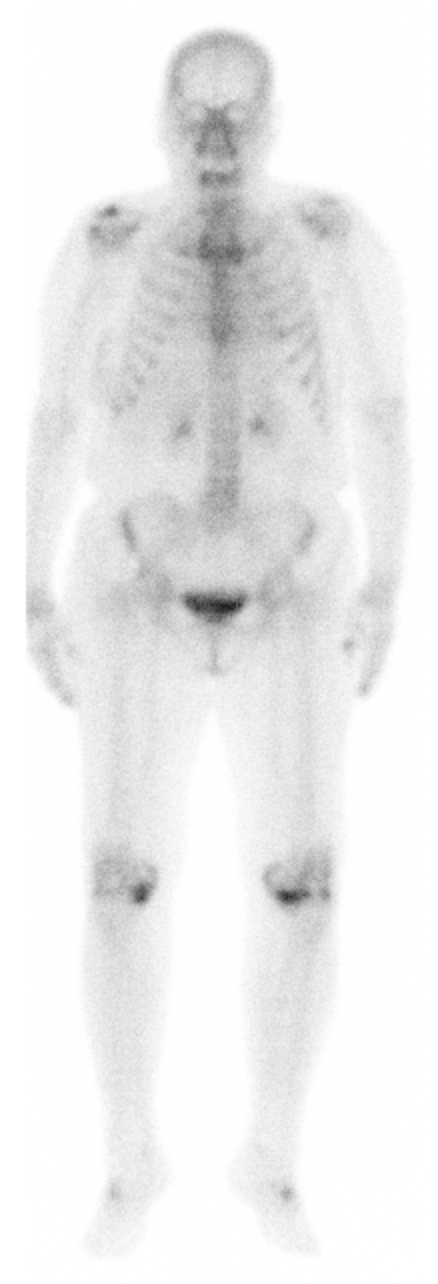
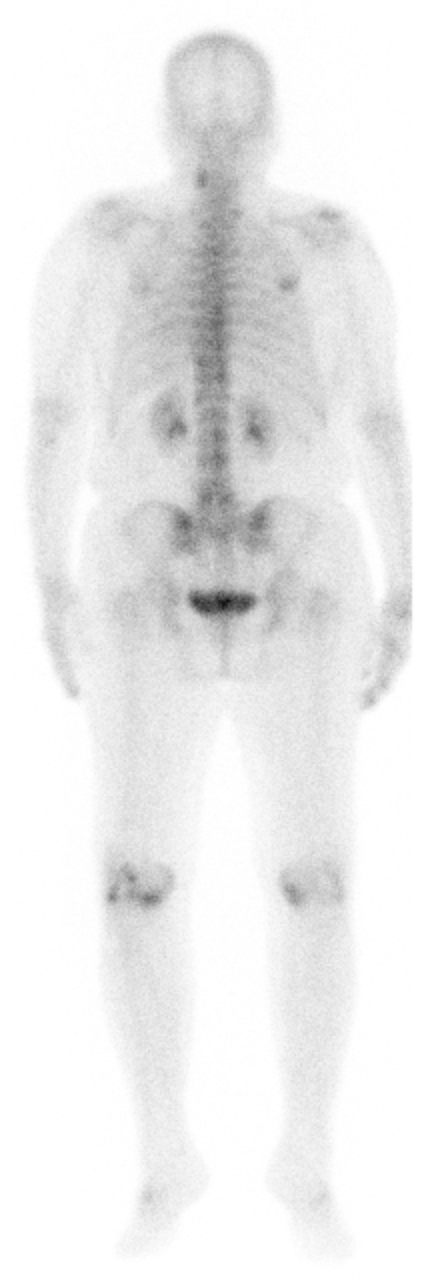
Whole-body Tc-99m MDP bone scan.
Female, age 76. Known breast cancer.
Anterior and posterior views.
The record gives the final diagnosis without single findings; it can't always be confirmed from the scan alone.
Nuclear physician's diagnosis: no bone metastases.